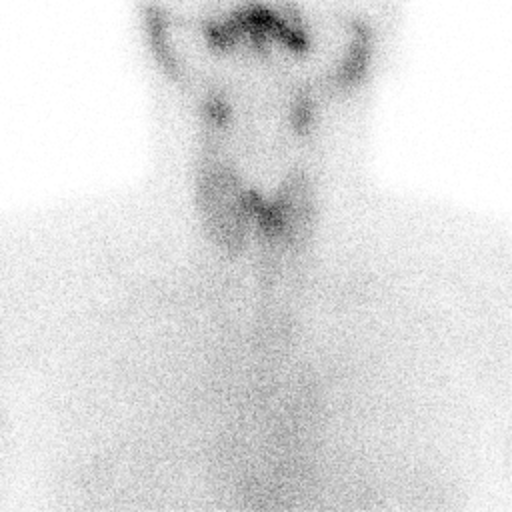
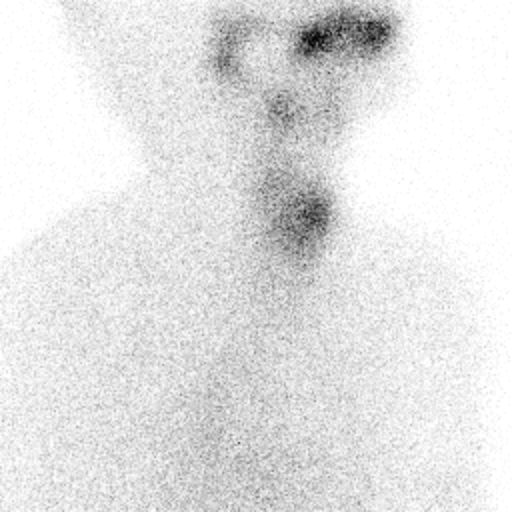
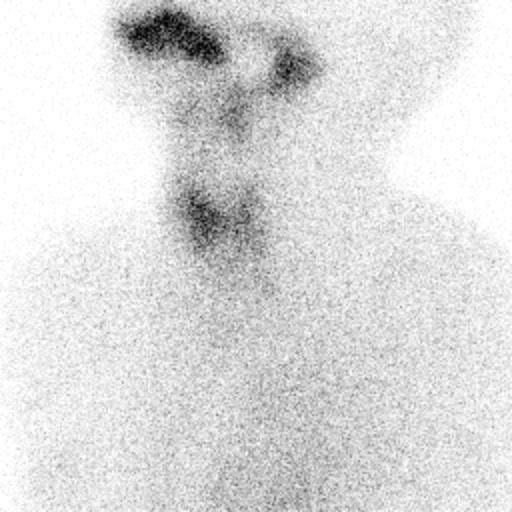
Planar thyroid scintigraphy, 99mTc-pertechnetate.
Anterior, right anterior oblique and left anterior oblique views.
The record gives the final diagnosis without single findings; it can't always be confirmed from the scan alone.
Impression: multinodular goiter.